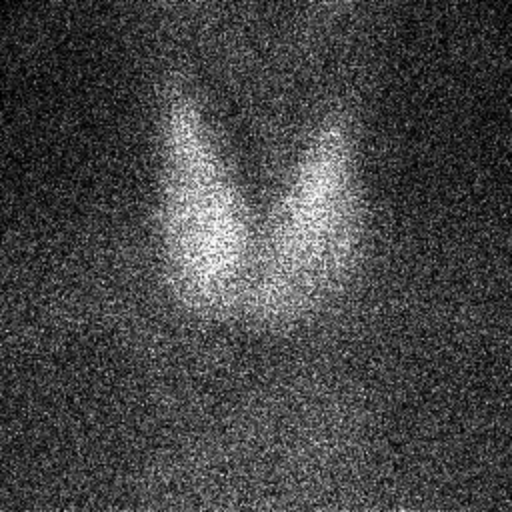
Anterior view.
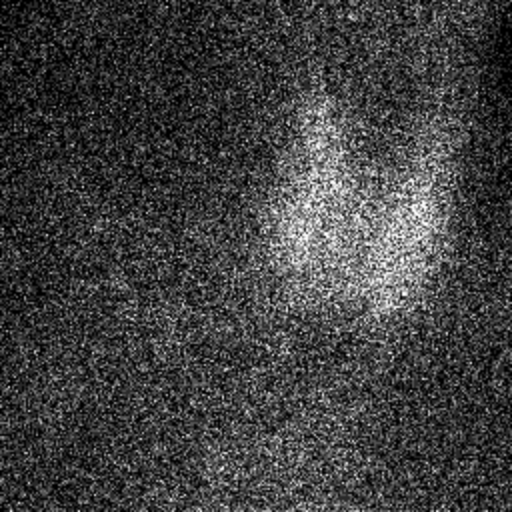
Right anterior oblique view.
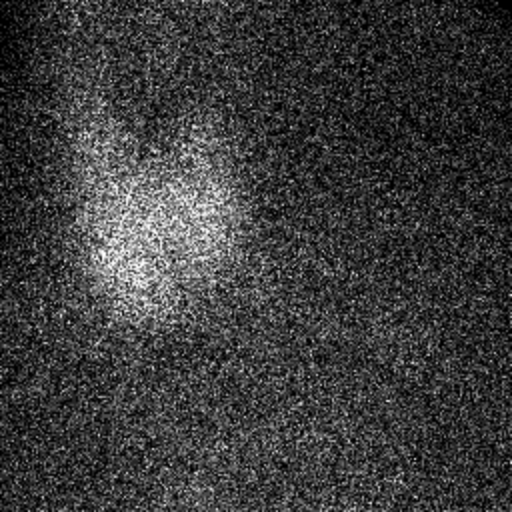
Left anterior oblique view.
Thyroid scintigraphy with Tc-99m pertechnetate.
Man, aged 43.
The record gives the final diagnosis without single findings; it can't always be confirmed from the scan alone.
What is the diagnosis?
Diffuse goiter.